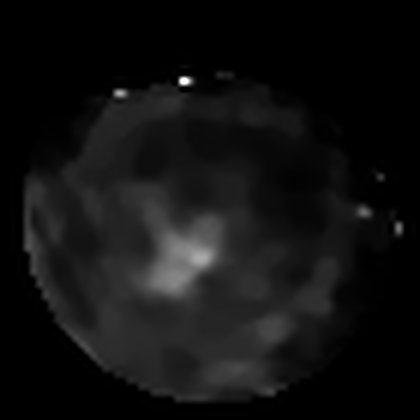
Myocardial perfusion SPECT with Tc-99m sestamibi.
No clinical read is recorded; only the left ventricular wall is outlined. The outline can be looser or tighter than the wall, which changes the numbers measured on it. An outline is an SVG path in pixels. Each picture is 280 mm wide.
The front of the chest is at the top and the patient's left on the right.
Transaxial slice 1 of 6, from the top down, 12 mm apart.
Wall outline M171 234L183 240H200L213 256L202 273L192 277L179 291L165 293L152 286L150 279L162 260V243Z.
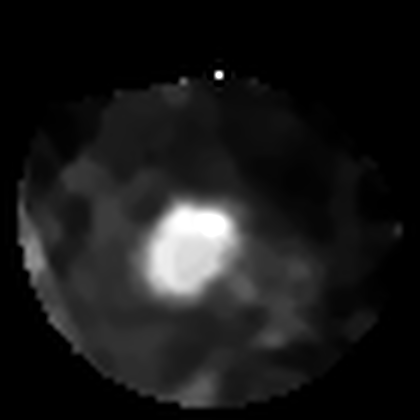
Slice 2.
Wall outline M177 198L224 204L233 213L245 242L239 249L237 263L206 293L194 299H159L138 272V249L158 216Z.
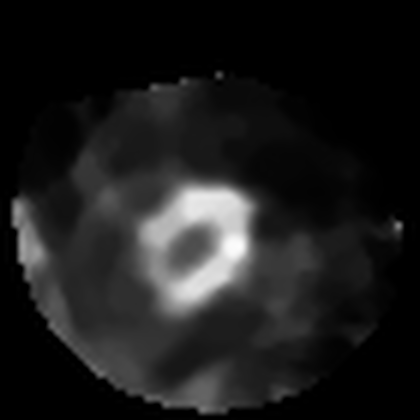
Slice 3.
Wall outline M189 180L201 186H230L249 198L251 260L243 275L206 305L194 311H171L158 299L144 272V261L138 254V225L166 203L174 188Z; cavity M189 234L201 235L203 248L188 263H178L174 249Z.
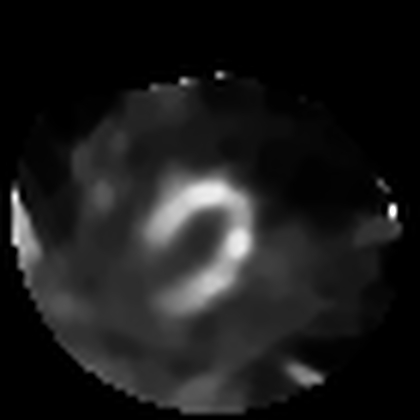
Slice 4.
Wall outline M207 174H218L251 201V259L240 266L231 287L200 311H172L168 297L214 257L228 219L218 209H201L164 245L150 243L144 236V225L170 181L200 180Z.
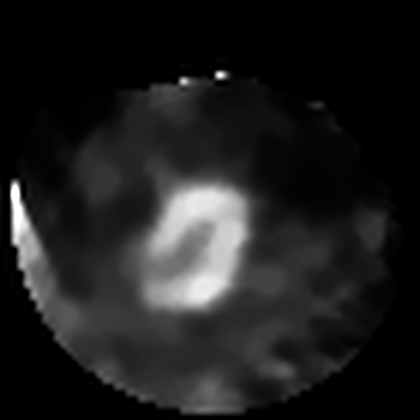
Slice 5.
Wall outline M184 180H218L243 193L245 224L251 231L239 255L233 290L206 311H165L144 301V285L150 278L165 270L184 268L180 263H148L144 259V237L162 212L163 194L177 191Z.
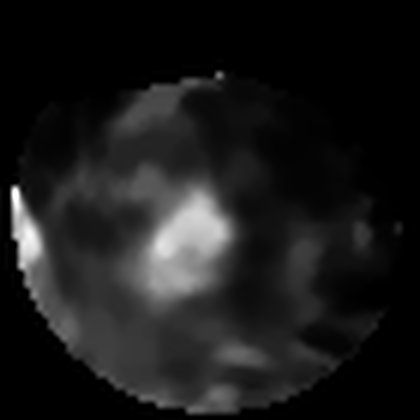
Slice 6.
Wall outline M189 192L213 193L215 206L233 225V236L207 286L176 299H153L138 278V255L158 222Z.
Volume of the experts' 3D outline of the wall: 246 mL.